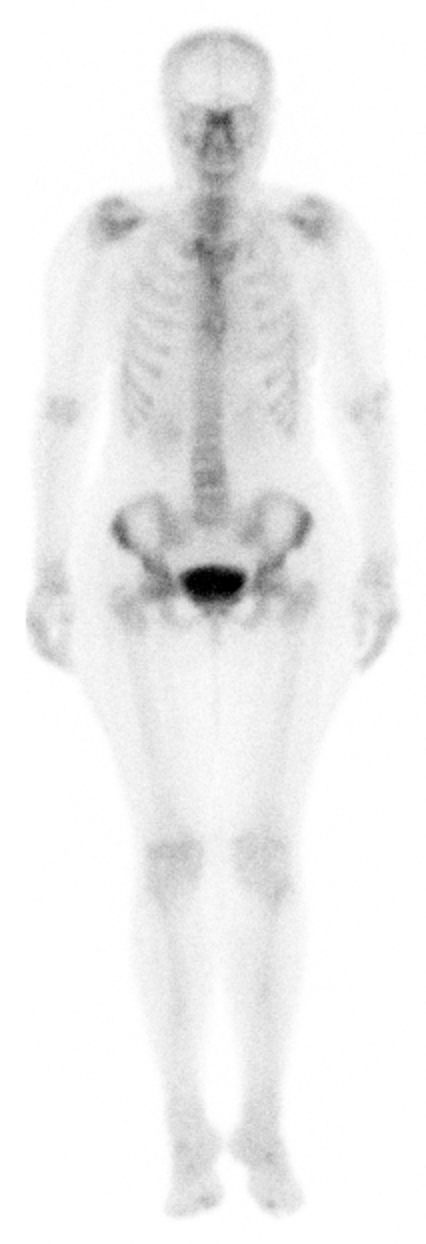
Anterior view.
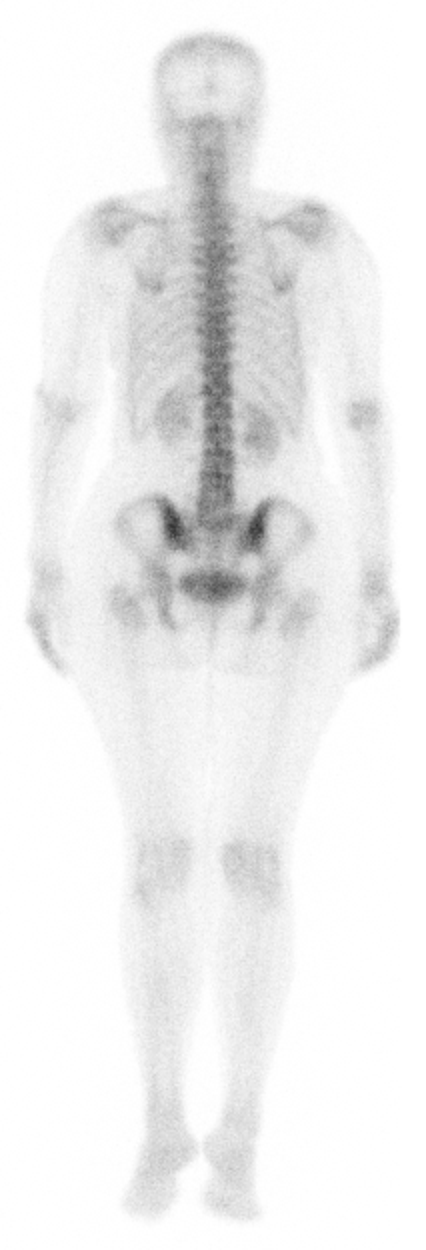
Posterior view.
Bone scintigraphy of the whole body.
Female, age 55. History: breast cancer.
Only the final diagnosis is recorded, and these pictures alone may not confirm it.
{"views": ["anterior", "posterior"], "diagnosis": "no bone metastases"}